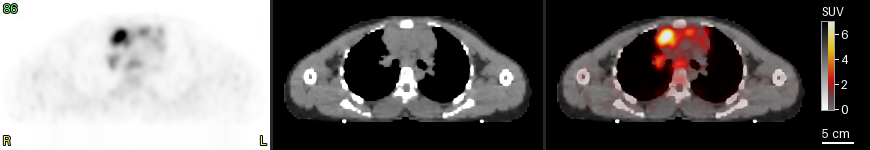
PET/CT with FDG, axial slices, top to bottom.
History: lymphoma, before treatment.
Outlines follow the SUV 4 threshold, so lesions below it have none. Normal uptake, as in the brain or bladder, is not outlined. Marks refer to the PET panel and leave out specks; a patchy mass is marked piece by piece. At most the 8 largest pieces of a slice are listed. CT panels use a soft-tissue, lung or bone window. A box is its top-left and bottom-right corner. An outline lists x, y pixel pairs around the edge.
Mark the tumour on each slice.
Slice 86, chest: tumour on the right, box (112, 30), (128, 45), SUVmax 9.1.
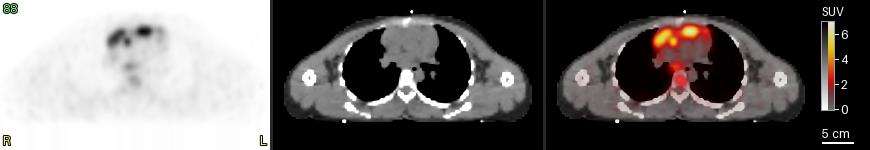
Slice 88, chest: tumour on the right, outline [118, 30, 110, 38, 110, 45, 115, 45, 121, 38, 124, 38, 125, 45, 130, 45, 130, 38, 125, 37, 125, 31], SUVmax 5.7; on the left, box (137, 28), (152, 38), SUVmax 6.9.
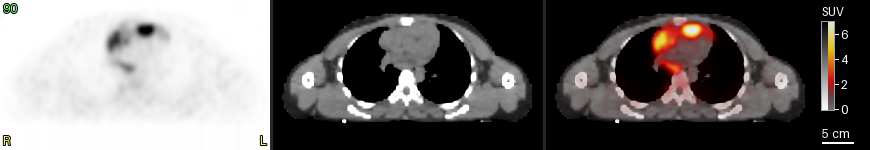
Slice 90, chest: tumour on the right, box (108, 33), (120, 50), SUVmax 5.8; on the left, box (137, 25), (155, 38), SUVmax 7.6.
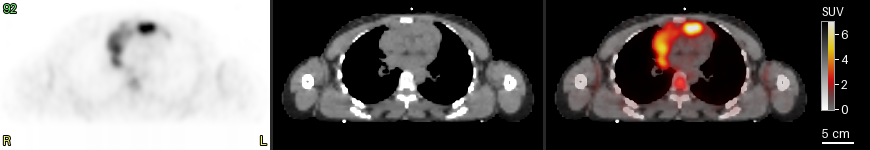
Slice 92, chest: tumour on the right, box (110, 38), (120, 55), SUVmax 5.5; on the right, box (112, 58), (118, 65), SUVmax 4.6; on the left, box (137, 23), (155, 35), SUVmax 7.9.
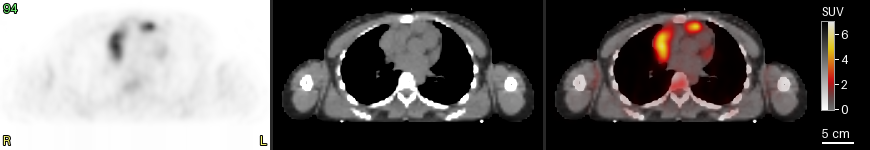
Slice 94, chest: tumour on the right, box (110, 33), (120, 55), SUVmax 5.7; on the left, box (145, 23), (153, 30), SUVmax 5.2.
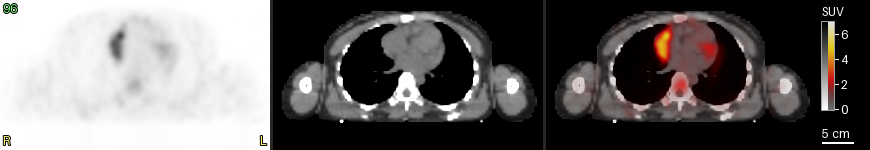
Slice 96, chest: tumour on the right, box (112, 33), (123, 55), SUVmax 5.0.
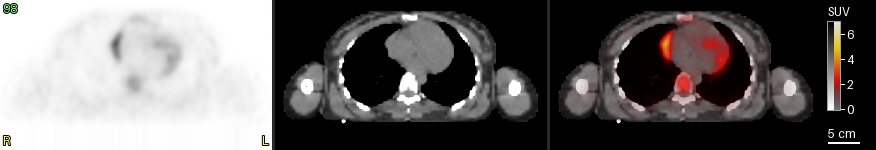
Slice 98, chest: tumour on the right, box (115, 40), (117, 47), SUVmax 4.7.
These slices show tumour at the level of the chest, on both sides; the highest SUV on them is 9.1.
Histology: Hodgkin lymphoma.